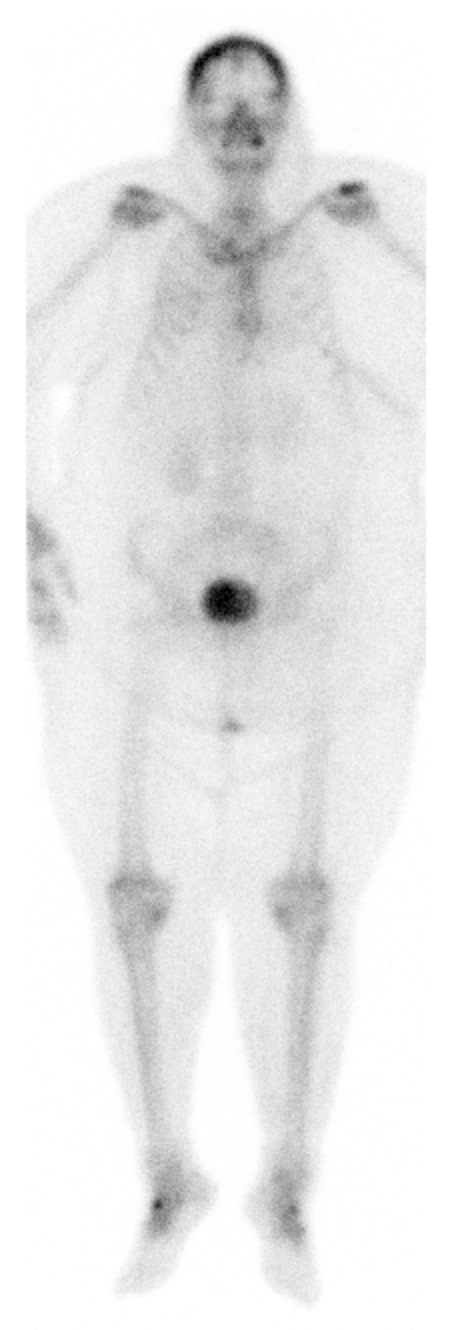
Anterior projection.
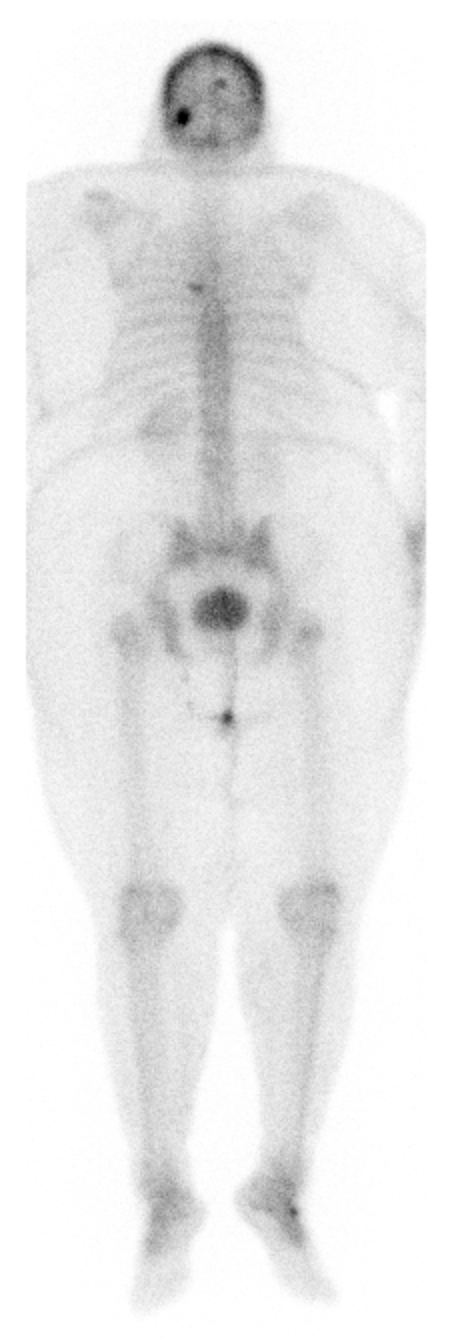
Posterior projection.
Whole-body Tc-99m MDP bone scan.
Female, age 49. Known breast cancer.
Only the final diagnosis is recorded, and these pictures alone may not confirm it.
Conclusion: bone metastases.